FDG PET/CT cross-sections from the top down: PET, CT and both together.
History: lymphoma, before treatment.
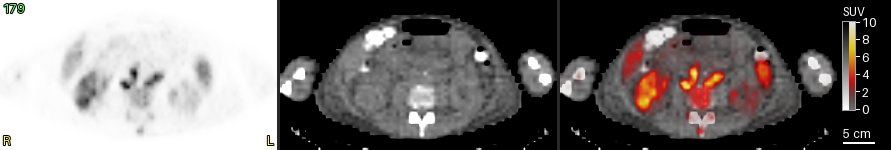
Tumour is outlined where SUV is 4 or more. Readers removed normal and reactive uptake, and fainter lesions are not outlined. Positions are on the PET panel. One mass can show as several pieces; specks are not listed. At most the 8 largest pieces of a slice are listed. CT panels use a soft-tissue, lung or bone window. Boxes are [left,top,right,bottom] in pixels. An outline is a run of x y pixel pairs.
Slice 179, abdomen: tumour on the right, outline 131 68 130 80 119 82 125 90 137 81 137 69, SUVmax 10.5; on the left, outline 159 72 144 82 145 90 165 78, SUVmax 8.4.
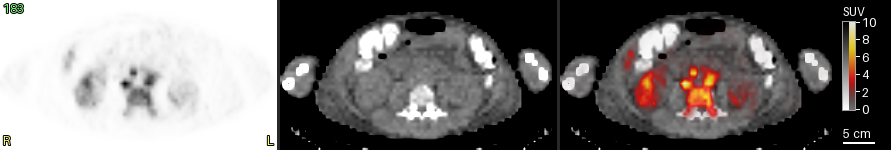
Slice 183, abdomen: tumour on the right, outline 123 79 120 85 132 92 133 82, SUVmax 10.6; near the midline, box [130,68,137,75], SUVmax 8.1; on the left, outline 148 71 144 85 150 88 158 79, SUVmax 8.5.
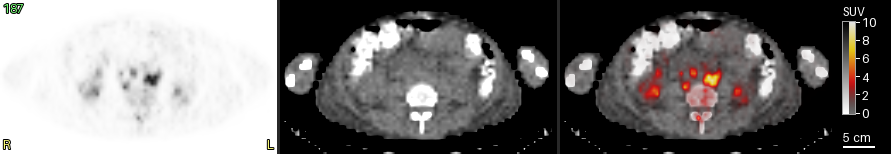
Slice 187, abdomen: tumour near the midline, box [130,69,137,75], SUVmax 5.2; on the left, box [144,72,161,86], SUVmax 9.5.
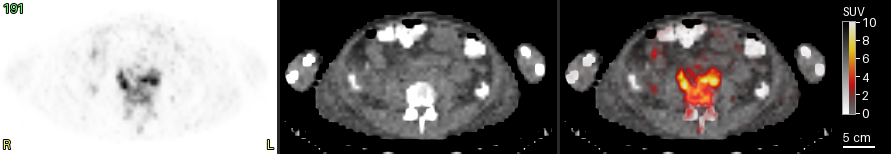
Slice 191, abdomen: tumour on the right, outline 120 72 117 77 120 88 126 89 130 83, SUVmax 10.2; on the left, box [137,69,161,86], SUVmax 10.2.
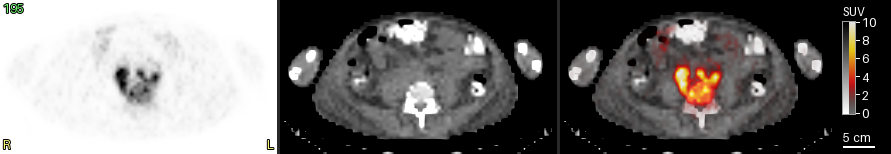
Slice 195, abdomen: tumour on the right, box [116,68,130,92], SUVmax 11.6; on the left, outline 137 67 140 83 157 86 161 71 151 71 148 77 138 66, SUVmax 10.3.
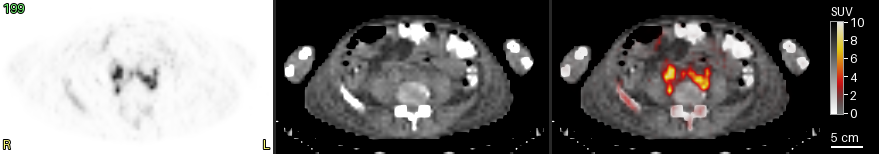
Slice 199, abdomen: tumour on the right, box [113,65,123,82], SUVmax 9.1; on the right, box [116,86,119,92], SUVmax 9.1; on the left, outline 154 68 151 78 137 71 136 72 140 81 151 89 157 88 155 68, SUVmax 9.2.
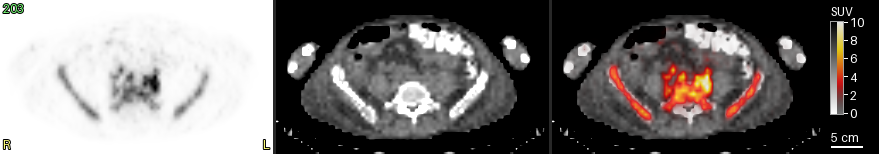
Slice 203, pelvis: tumour on the right, box [113,65,123,79], SUVmax 7.5; on the right, box [113,86,119,96], SUVmax 5.7; on both sides of the midline, outline 154 68 152 75 145 75 137 86 133 84 131 71 126 77 128 84 123 86 123 94 115 109 116 110 124 103 132 103 135 97 144 102 149 100 150 108 155 108 150 98 160 92 157 77 161 72, SUVmax 11.1.
These slices show tumour from the abdomen to the pelvis, on both sides; the highest SUV on them is 11.6.
Tissue diagnosis: DLBCL (diffuse large B-cell lymphoma).